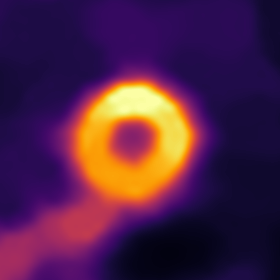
Tc-99m MIBI myocardial perfusion SPECT at rest, CZT camera.
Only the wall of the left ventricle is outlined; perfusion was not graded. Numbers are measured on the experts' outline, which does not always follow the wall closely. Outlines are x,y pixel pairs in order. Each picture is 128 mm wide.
On short-axis slices the anterior wall is at the top and the septum on the left; the apex points right on the vertical and up on the horizontal long axis.
Short axis, apical third.
Wall outline [138,77,164,86,185,105,187,115,195,123,196,144,185,167,161,195,140,205,106,205,87,184,80,164,71,159,69,133,97,93,110,84,125,84]; cavity [130,126,141,128,149,140,136,154,123,152,115,144,117,134].
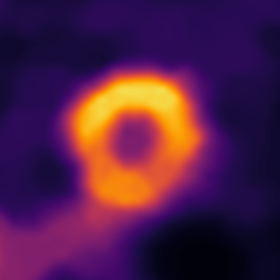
Short axis, mid-ventricle.
Wall outline [115,75,166,75,176,83,187,84,202,114,201,159,173,182,156,205,100,204,85,186,78,158,70,147,72,103,81,99,92,85,105,83]; cavity [126,119,150,122,152,151,148,160,120,161,112,153,110,140].
Mean counts as a share of the ventricle's peak: anterior wall 79%, lateral wall 64%, inferior wall 65% and septum 67%.
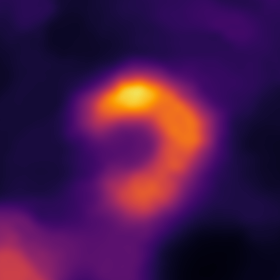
Basal short-axis slice.
Wall outline [126,73,172,76,183,91,195,98,211,124,212,139,207,149,182,182,154,205,111,205,96,191,98,173,111,171,121,163,153,162,162,150,157,123,152,118,120,118,107,134,98,130,97,87,112,75].
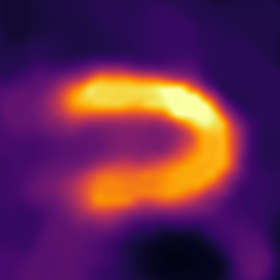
Vertical long-axis slice.
Wall outline [101,66,121,75,170,75,180,83,197,85,214,97,232,125,232,164,217,186,203,196,188,197,175,205,68,205,58,197,42,205,36,201,33,175,52,163,159,162,182,147,181,131,158,118,68,118,58,126,35,122,34,89,38,85,59,83,69,75,88,75].
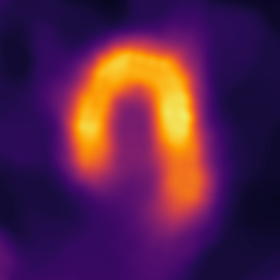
Horizontal long-axis slice.
Wall outline [121,43,174,55,192,83,191,98,199,111,199,142,212,165,210,177,214,188,200,218,179,232,162,228,170,212,155,169,154,121,148,99,128,94,114,99,108,122,111,140,106,162,95,172,85,173,66,143,71,124,67,110,77,98,81,79,94,59].
Volume of the experts' 3D outline of the wall: 175 mL.